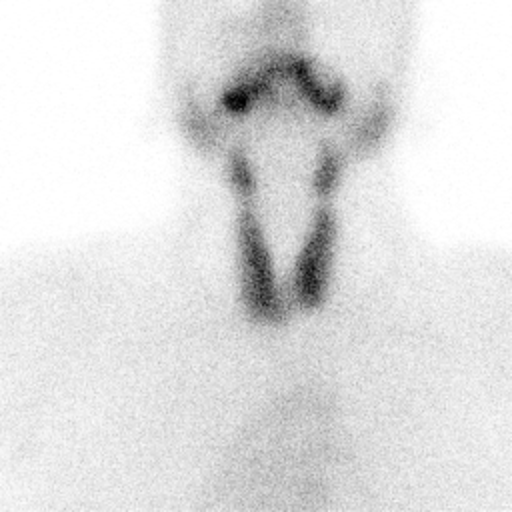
Anterior.
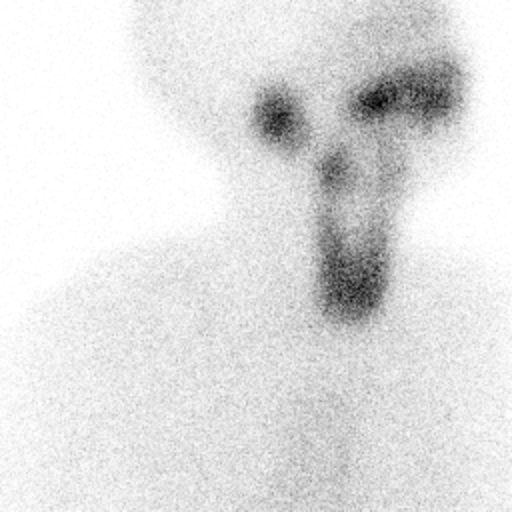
RAO.
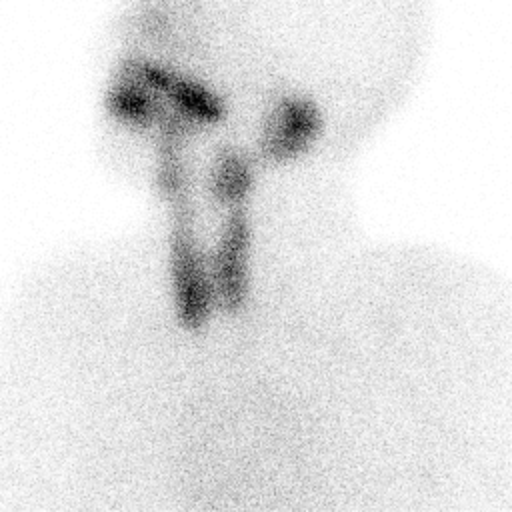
LAO.
Planar thyroid scintigraphy, 99mTc-pertechnetate.
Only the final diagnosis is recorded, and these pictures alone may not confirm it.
Impression: diffuse goiter.